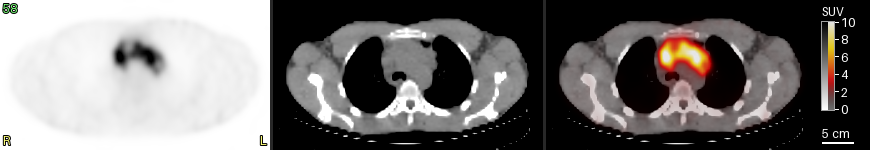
FDG PET/CT cross-sections from the top down: PET, CT and both together.
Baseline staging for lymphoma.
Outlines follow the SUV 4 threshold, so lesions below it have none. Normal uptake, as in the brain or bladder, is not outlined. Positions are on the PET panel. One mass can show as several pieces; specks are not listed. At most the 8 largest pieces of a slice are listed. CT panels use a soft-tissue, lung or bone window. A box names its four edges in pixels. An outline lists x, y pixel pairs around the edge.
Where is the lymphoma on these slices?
Slice 58, chest: tumour in the mediastinum, on both sides of the midline, outline [124, 40, 112, 51, 112, 59, 119, 68, 124, 70, 132, 60, 138, 60, 157, 75, 160, 72, 163, 66, 163, 56, 154, 47, 139, 40, 133, 40, 128, 45], SUVmax 11.5.
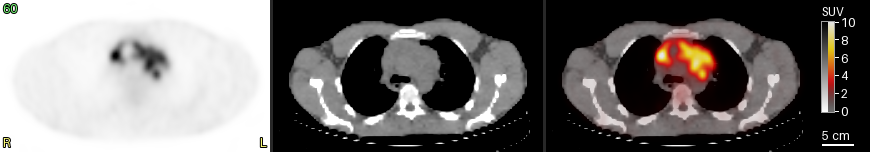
Slice 60, chest: tumour on the right, outline [122, 41, 110, 53, 110, 62, 118, 62, 122, 66, 126, 60, 123, 59], SUVmax 11.0; in the mediastinum, on the left, outline [135, 40, 132, 45, 135, 51, 132, 56, 136, 60, 141, 60, 142, 69, 159, 80, 160, 69, 168, 66, 165, 53, 152, 45, 142, 45], SUVmax 9.0.
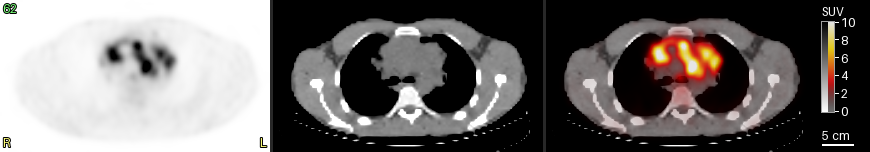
Slice 62, chest: tumour on the right, box left=105, top=40, right=127, bottom=65, SUVmax 11.4; on the left, outline [133, 40, 130, 43, 132, 56, 140, 66, 140, 74, 143, 77, 157, 77, 159, 65, 169, 72, 173, 69, 175, 58, 167, 47, 153, 45, 152, 56, 149, 57, 145, 51, 145, 45, 140, 40], SUVmax 13.4.
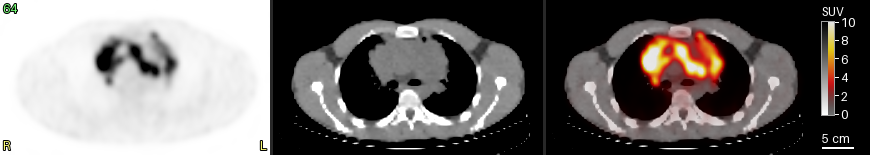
Slice 64, chest: tumour in the mediastinum, on both sides of the midline, outline [155, 32, 150, 36, 155, 44, 155, 52, 165, 62, 162, 67, 159, 62, 149, 60, 143, 54, 142, 45, 121, 37, 111, 37, 97, 51, 95, 67, 105, 77, 105, 82, 108, 85, 113, 84, 115, 72, 126, 58, 135, 62, 141, 75, 148, 75, 151, 78, 159, 78, 164, 73, 168, 78, 175, 72, 178, 61, 170, 48, 160, 41], SUVmax 16.2.
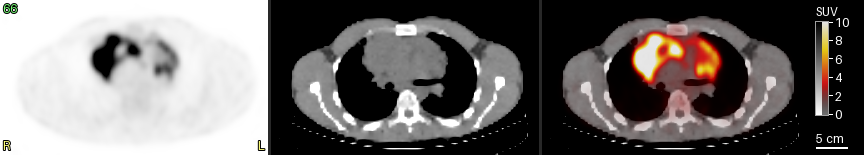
Slice 66, chest: tumour on the right, outline [111, 32, 105, 36, 105, 39, 90, 56, 93, 70, 106, 83, 113, 77, 113, 71, 126, 58, 137, 60, 143, 54, 143, 48, 135, 40], SUVmax 15.3; on the left, outline [158, 40, 155, 44, 163, 52, 165, 59, 155, 63, 153, 72, 156, 75, 166, 75, 172, 78, 173, 71, 178, 67, 178, 56, 170, 48, 170, 45], SUVmax 8.2.
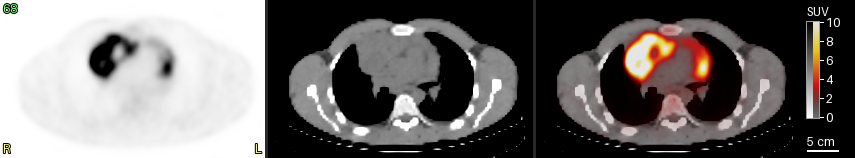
Slice 68, chest: tumour on the right, outline [110, 33, 90, 51, 90, 59, 87, 61, 92, 74, 100, 80, 110, 80, 118, 66, 126, 58, 132, 58, 140, 47, 137, 40, 131, 40, 120, 33], SUVmax 17.8; on the left, box left=160, top=50, right=175, bottom=78, SUVmax 10.5.
These slices show tumour at the level of the chest, mostly in the mediastinum, on both sides; the highest SUV on them is 17.8.
Histology: DLBCL (diffuse large B-cell lymphoma).